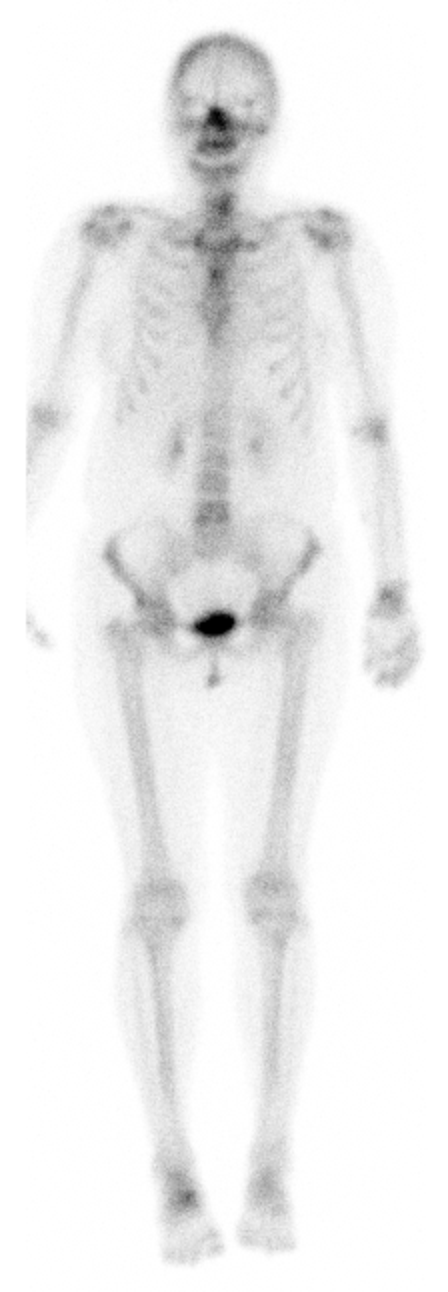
Anterior view.
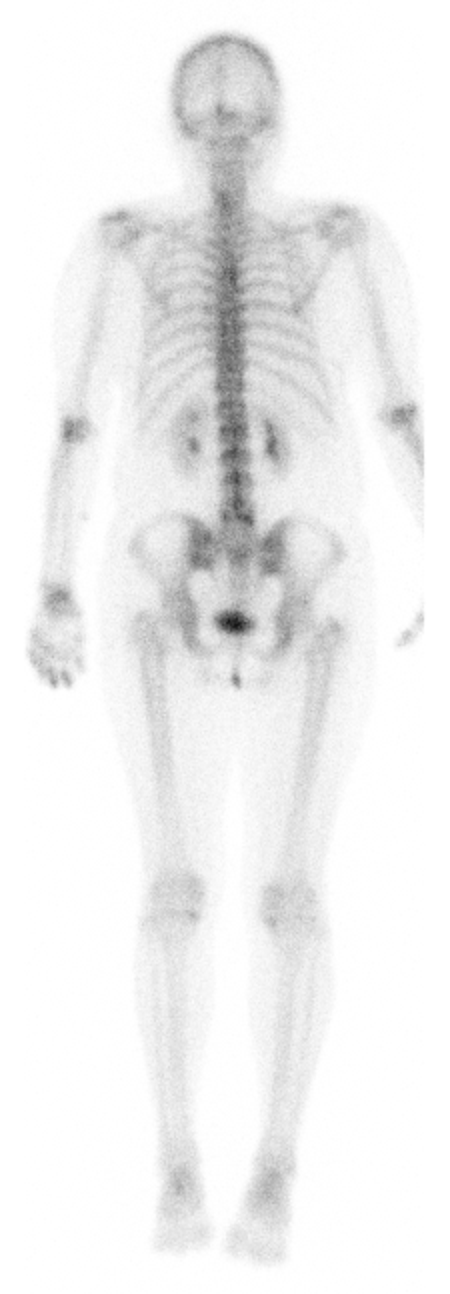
Posterior view.
Bone scintigraphy of the whole body.
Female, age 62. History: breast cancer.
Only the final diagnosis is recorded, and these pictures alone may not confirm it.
Conclusion: no bone metastases.